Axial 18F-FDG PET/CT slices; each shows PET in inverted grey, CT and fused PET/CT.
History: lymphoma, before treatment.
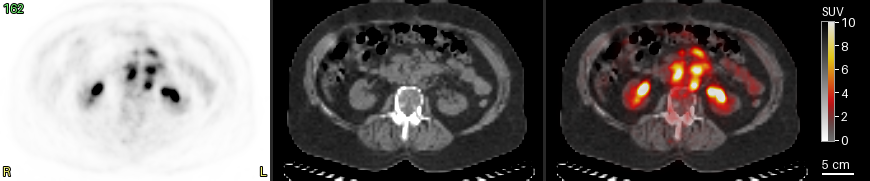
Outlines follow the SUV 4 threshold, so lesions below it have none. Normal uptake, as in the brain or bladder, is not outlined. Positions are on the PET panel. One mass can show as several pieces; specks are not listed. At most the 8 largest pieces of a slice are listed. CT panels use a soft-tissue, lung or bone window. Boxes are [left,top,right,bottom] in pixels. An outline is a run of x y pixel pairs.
Slice 162, abdomen:
- Near the midline, box [125,61,138,84], SUVmax 14.1
- On the left, outline 160 60 156 64 145 65 143 92 149 92 153 88 155 79 153 77 159 69 164 68, SUVmax 15.3
- On the left, box [145,48,158,59], SUVmax 9.2
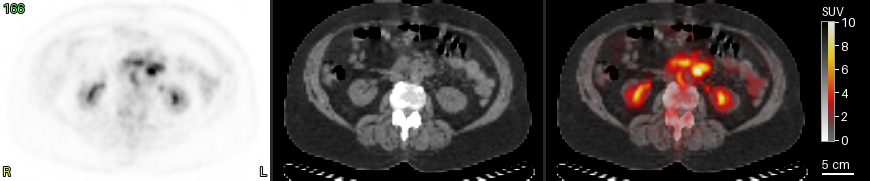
Slice 166, abdomen:
- Mainly on the left, crossing the midline, outline 128 59 124 66 133 66 138 69 143 67 148 76 155 76 167 67 157 61, SUVmax 11.2
- Near the midline, box [130,72,138,84], SUVmax 5.9
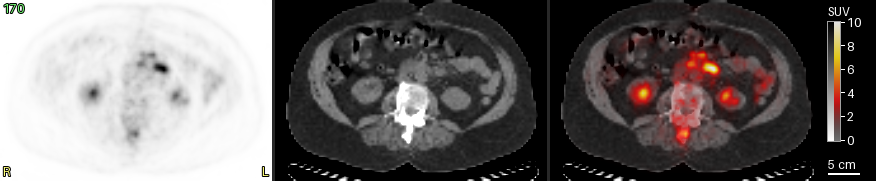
Slice 170, abdomen:
- In bone, near the midline, box [130,130,140,138], SUVmax 6.4
- Near the midline, box [137,59,145,66], SUVmax 5.5
- On the left, box [148,54,155,59], SUVmax 6.0
- On the left, box [153,61,168,74], SUVmax 10.7
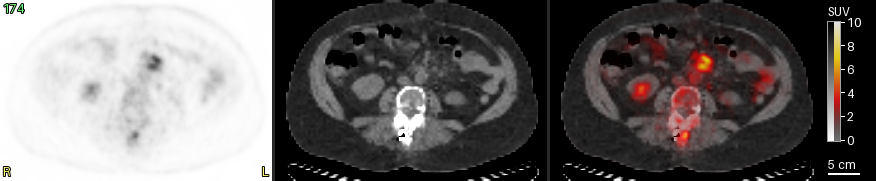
Slice 174, abdomen:
- In bone, near the midline, box [132,133,137,138], SUVmax 6.0
- On the left, box [147,56,163,71], SUVmax 7.8
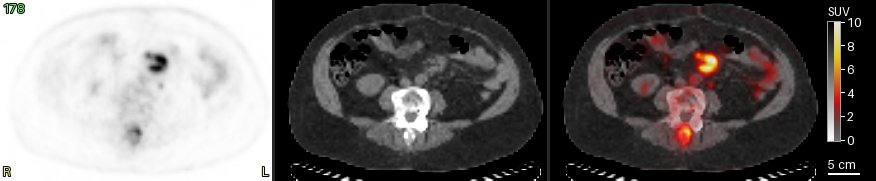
Slice 178, abdomen:
- Near the midline, outline 133 127 126 131 130 135 135 134 136 143 137 143 143 130, SUVmax 7.8
- On the left, box [145,54,168,74], SUVmax 11.3
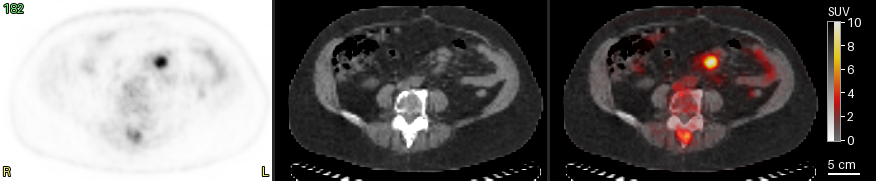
Slice 182, abdomen:
- In bone, near the midline, box [127,133,140,142], SUVmax 5.7
- On the left, box [153,56,168,69], SUVmax 10.1
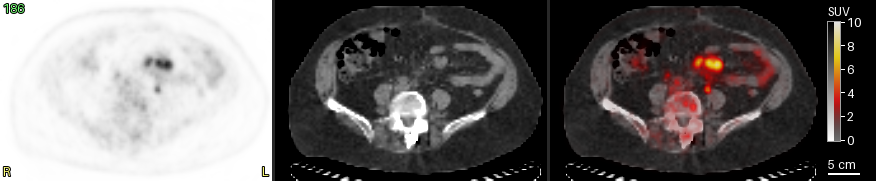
Slice 186, abdomen:
- On the left, box [145,59,153,66], SUVmax 6.7
- On the left, box [155,59,173,71], SUVmax 8.9
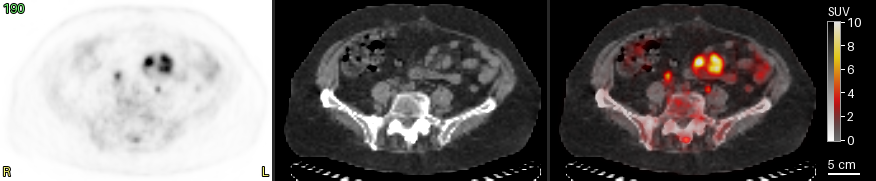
Slice 190, pelvis:
- On the left, box [142,56,155,71], SUVmax 12.2
- On the left, box [158,54,173,74], SUVmax 10.1
On these slices: tumour from the abdomen to the pelvis, SUVmax 15.3.
Tissue diagnosis: follicular lymphoma.